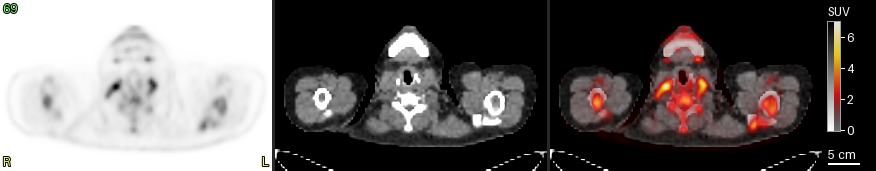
PET/CT with FDG, axial slices, top to bottom.
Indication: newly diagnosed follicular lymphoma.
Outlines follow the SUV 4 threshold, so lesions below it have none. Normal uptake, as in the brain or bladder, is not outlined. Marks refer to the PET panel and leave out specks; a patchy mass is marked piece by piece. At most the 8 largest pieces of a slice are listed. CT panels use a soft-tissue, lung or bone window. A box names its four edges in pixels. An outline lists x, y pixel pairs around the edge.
Slice 69, lower neck and thoracic inlet:
- On the right, box left=109, top=82, right=119, bottom=94, SUVmax 7.4
- On the left, box left=150, top=79, right=158, bottom=92, SUVmax 6.1
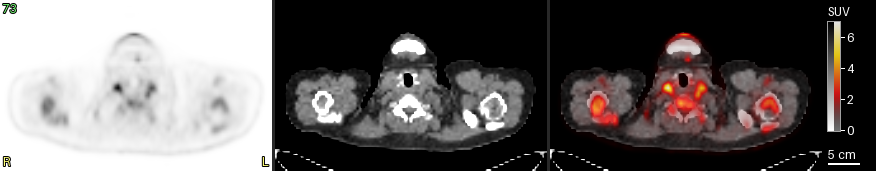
Slice 73, lower neck and thoracic inlet:
- On the right, box left=114, top=84, right=122, bottom=92, SUVmax 7.1
- On the left, box left=148, top=87, right=155, bottom=94, SUVmax 4.8
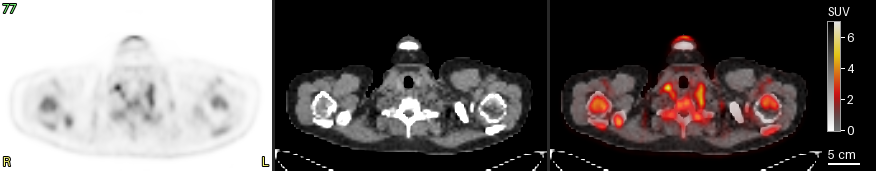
Slice 77, lower neck and thoracic inlet:
- On the right, box left=115, top=84, right=119, bottom=89, SUVmax 6.4
- On the left, box left=147, top=87, right=153, bottom=105, SUVmax 4.9
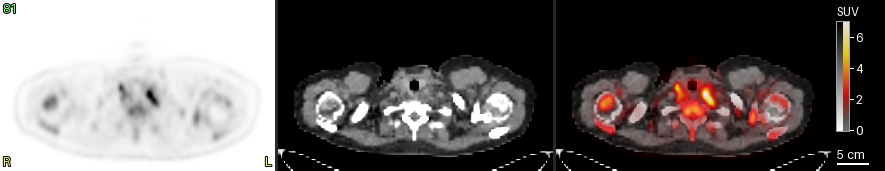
Slice 81, lower neck and thoracic inlet:
- On the right, box left=120, top=84, right=125, bottom=92, SUVmax 5.9
- On the left, outline [149, 88, 144, 94, 157, 106, 159, 100, 155, 98, 153, 90], SUVmax 8.1
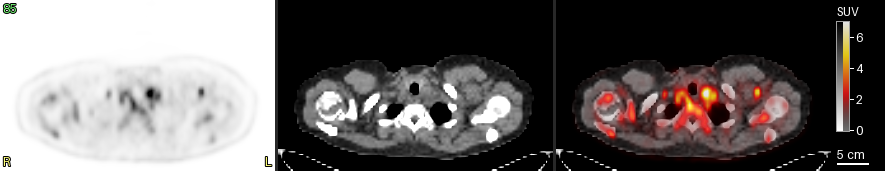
Slice 85, lower neck and thoracic inlet: tumour on the left, box left=145, top=89, right=160, bottom=100, SUVmax 8.5.
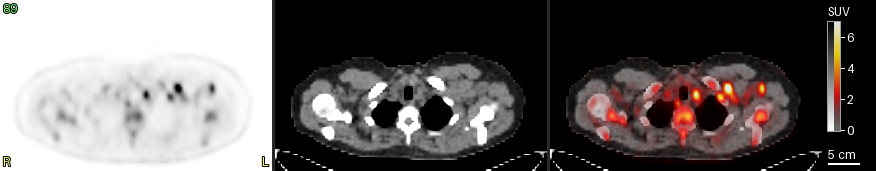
Slice 89, lower neck and thoracic inlet:
- On the left, box left=142, top=92, right=150, bottom=99, SUVmax 7.8
- On the left, box left=168, top=94, right=173, bottom=100, SUVmax 5.4
- On the left, box left=175, top=84, right=183, bottom=94, SUVmax 10.0
- In the axilla, on the left, box left=211, top=84, right=214, bottom=92, SUVmax 6.5
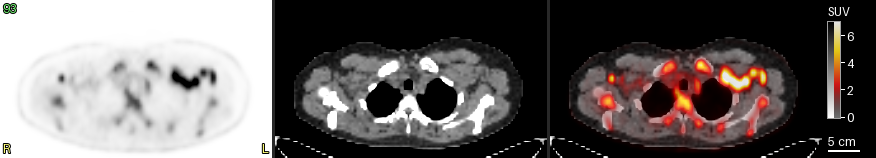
Slice 93, lower neck and thoracic inlet:
- In the axilla, on the right, box left=59, top=76, right=64, bottom=81, SUVmax 5.9
- On the left, outline [173, 69, 170, 78, 183, 89, 193, 89, 201, 83, 197, 76, 187, 79, 180, 74, 178, 69], SUVmax 9.8
- In the axilla, on the left, box left=201, top=69, right=206, bottom=76, SUVmax 6.3
- In the axilla, on the left, box left=211, top=71, right=216, bottom=84, SUVmax 6.7
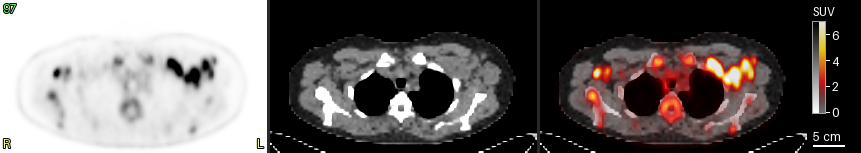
Slice 97, chest:
- In the axilla, on the right, box left=53, top=69, right=61, bottom=77, SUVmax 9.4
- On the left, outline [168, 59, 166, 66, 177, 77, 182, 77, 186, 84, 197, 87, 201, 81, 201, 75, 206, 71, 209, 74, 209, 79, 214, 78, 214, 70, 205, 59, 199, 69, 194, 66, 187, 74, 185, 74, 183, 67, 175, 59], SUVmax 11.9
These slices show tumour from the thoracic inlet to the chest, on both sides; the highest SUV on them is 11.9.